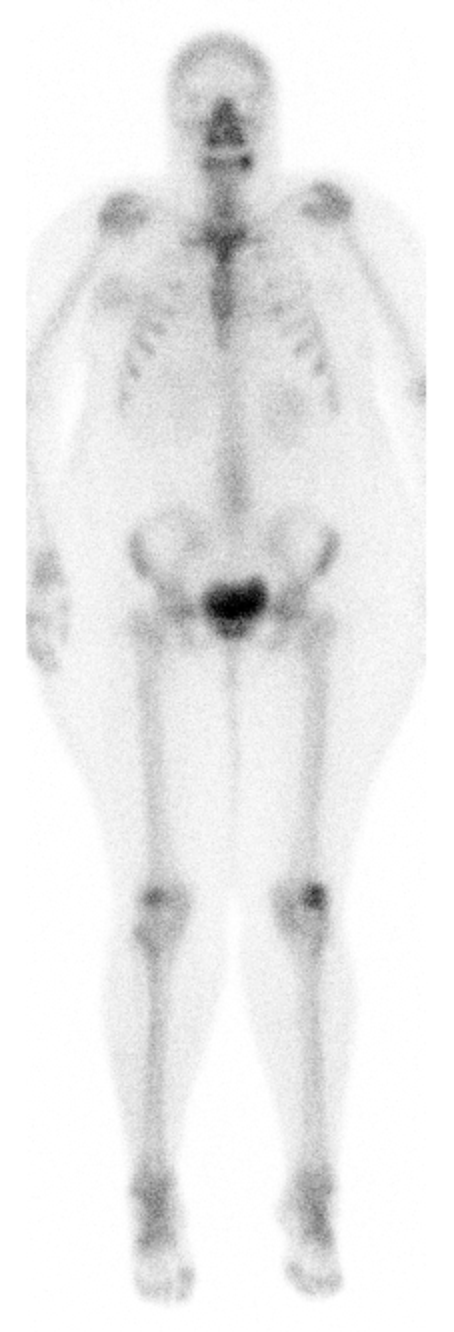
Anterior.
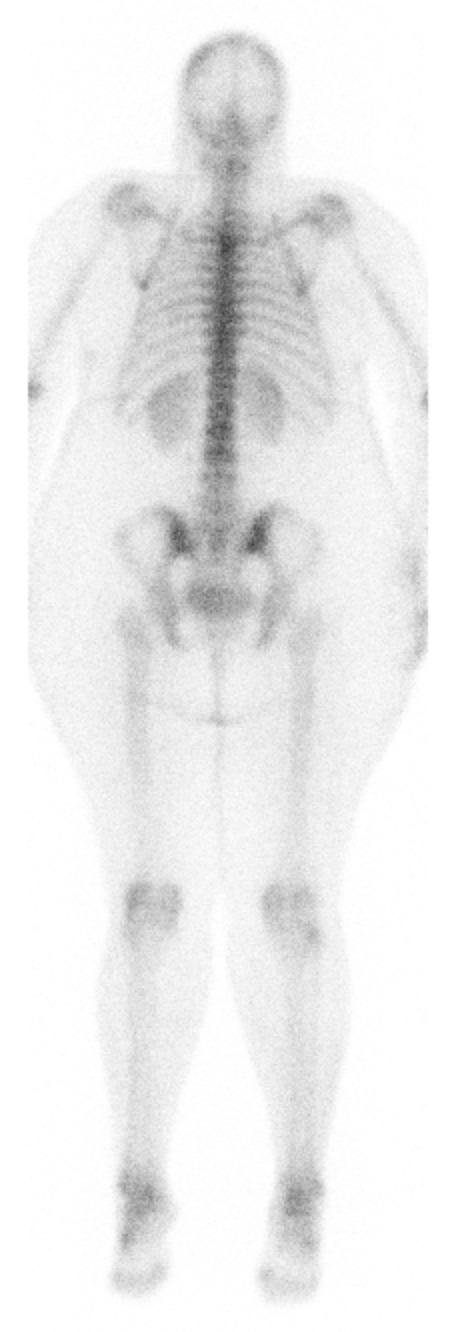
Posterior.
Whole-body bone scintigraphy with Tc-99m MDP.
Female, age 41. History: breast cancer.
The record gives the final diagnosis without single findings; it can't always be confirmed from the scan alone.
{"views": ["anterior", "posterior"], "diagnosis": "no bone metastases"}